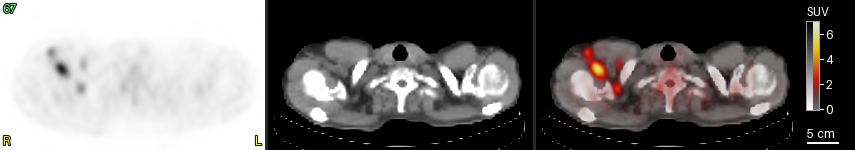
FDG PET/CT cross-sections from the top down: PET, CT and both together.
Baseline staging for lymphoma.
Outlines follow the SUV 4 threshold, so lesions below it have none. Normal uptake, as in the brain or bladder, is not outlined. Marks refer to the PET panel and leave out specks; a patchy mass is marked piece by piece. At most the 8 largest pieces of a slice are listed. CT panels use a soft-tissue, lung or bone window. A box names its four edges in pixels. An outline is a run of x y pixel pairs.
Slice 67, lower neck and thoracic inlet: tumour in the axilla, on the right, box left=57, top=65, right=68, bottom=75, SUVmax 6.5.
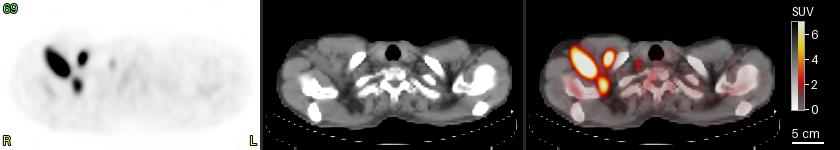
Slice 69, lower neck and thoracic inlet: tumour in the axilla, on the right, outline 48 48 45 51 45 60 50 70 61 78 67 78 70 75 68 61, SUVmax 18.8; on the right, box left=72, top=78, right=83, bottom=93, SUVmax 7.4; on the right, box left=77, top=50, right=88, bottom=65, SUVmax 12.3.
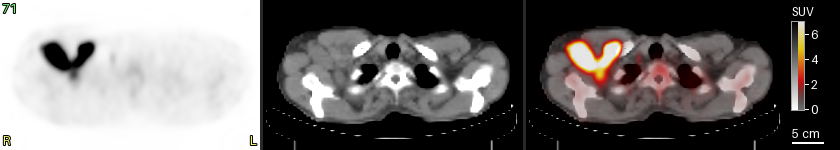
Slice 71, lower neck and thoracic inlet: tumour on the right, outline 48 42 42 46 45 59 56 70 68 72 70 77 78 76 78 71 85 61 95 52 95 45 92 42 83 42 77 49 77 56 73 60 69 60 67 52 57 42, SUVmax 20.8.
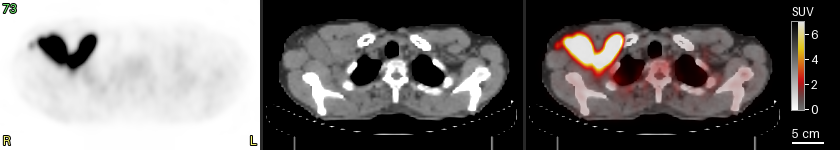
Slice 73, lower neck and thoracic inlet: tumour on the right, outline 48 35 45 38 37 39 40 50 50 60 58 65 66 65 70 70 77 70 90 57 98 44 98 39 94 35 86 35 73 53 69 53 68 46 59 35, SUVmax 23.1.
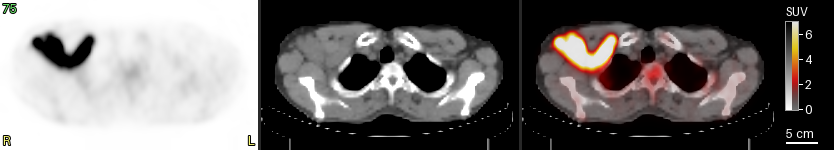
Slice 75, lower neck and thoracic inlet: tumour in the axilla, on the right, outline 49 32 44 37 34 37 33 47 56 68 72 70 79 68 88 59 95 41 92 35 88 35 71 55 69 55 65 51 63 41, SUVmax 21.2.
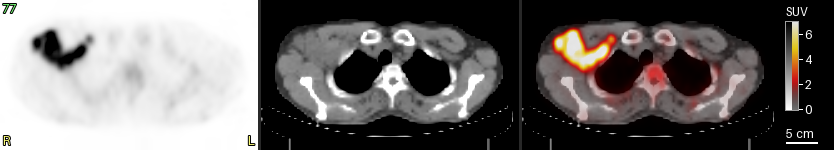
Slice 77, chest: tumour in the axilla, on the right, outline 48 30 33 40 33 47 40 51 49 63 56 65 61 70 85 55 88 46 85 43 78 45 74 50 64 52 58 34 55 30, SUVmax 13.8.
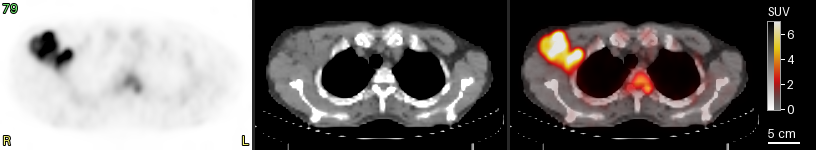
Slice 79, chest: tumour in the axilla, on the right, outline 44 32 30 43 30 50 38 60 46 60 49 63 54 63 56 68 61 68 72 60 72 50 59 52 55 33, SUVmax 11.2.
On these slices: tumour from the thoracic inlet to the chest, mostly in the axilla, on the right, SUVmax 23.1.
Histology: diffuse large B-cell lymphoma.